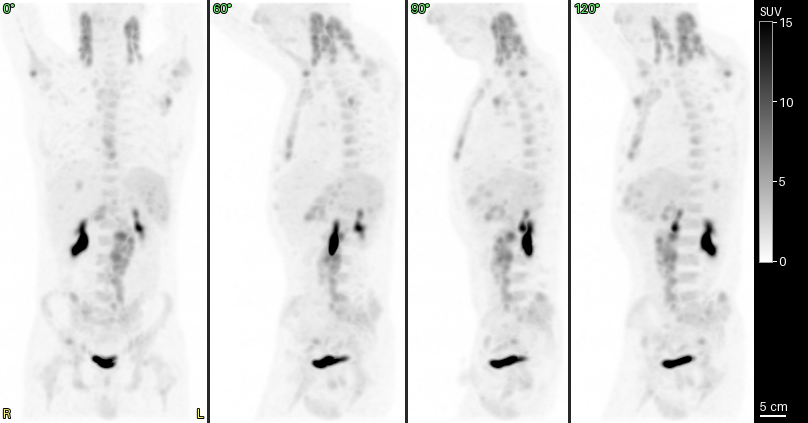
18F-FDG PET projections (MIP), front view first, scale to SUV 15.
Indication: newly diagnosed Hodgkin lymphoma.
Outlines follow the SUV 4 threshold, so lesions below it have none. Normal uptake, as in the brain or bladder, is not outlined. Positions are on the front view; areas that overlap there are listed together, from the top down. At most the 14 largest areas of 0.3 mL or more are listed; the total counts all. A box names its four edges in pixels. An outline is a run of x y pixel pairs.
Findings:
At the level of the neck, on the right: 32 mL, SUVmax 8.9, outline 84 13 80 17 82 36 80 41 82 42 82 46 80 47 80 53 82 55 80 59 85 59 86 65 90 65 92 63 90 56 92 55 92 45 90 42 92 41 92 35 90 34 92 33 92 27 90 26 92 25 92 19.
At the level of the neck, on the left: 12 mL, SUVmax 7.8, outline 132 17 124 25 124 33 128 39 138 41 138 21.
At the level of the neck, on the left: 1.3 mL, SUVmax 5.7, box left=128, top=41, right=132, bottom=55.
At the level of the neck, on the left: 0.9 mL, SUVmax 5.6, box left=134, top=43, right=138, bottom=51.
From the neck to the thoracic inlet, on the left: 0.3 mL, SUVmax 4.9, box left=128, top=57, right=132, bottom=63.
In bone, on the right: 0.9 mL, SUVmax 6.6, box left=30, top=71, right=36, bottom=77.
In the axilla, on the left: 1.0 mL, SUVmax 5.6, box left=166, top=99, right=170, bottom=105.
In bone, at the level of the chest, near the midline: 0.7 mL, SUVmax 4.9, box left=106, top=139, right=112, bottom=147.
At the level of the chest, near the midline: 0.6 mL, SUVmax 5.1, box left=110, top=153, right=116, bottom=159.
At the level of the abdomen, on the right: 2.6 mL, SUVmax 5.3, outline 100 207 100 211 102 212 98 213 94 217 96 221 104 219 104 215 102 214 104 213 104 210 106 207.
At the level of the abdomen, on the left: 46 mL, SUVmax 8.9, outline 116 231 114 233 114 241 116 242 114 243 114 250 110 253 110 259 114 264 112 269 114 273 124 275 124 270 128 265 128 258 132 255 132 250 134 249 134 237 129 237 126 231.
From the abdomen to the pelvis, on the left: 4.7 mL, SUVmax 5.5, outline 114 275 110 279 110 283 118 288 118 294 116 296 118 301 122 301 120 279.
At the level of the pelvis, on the right: 0.5 mL, SUVmax 4.3, box left=72, top=295, right=76, bottom=301.
Impression: TMTV 104 mL, highest SUV 8.9. Disease on both sides of the diaphragm.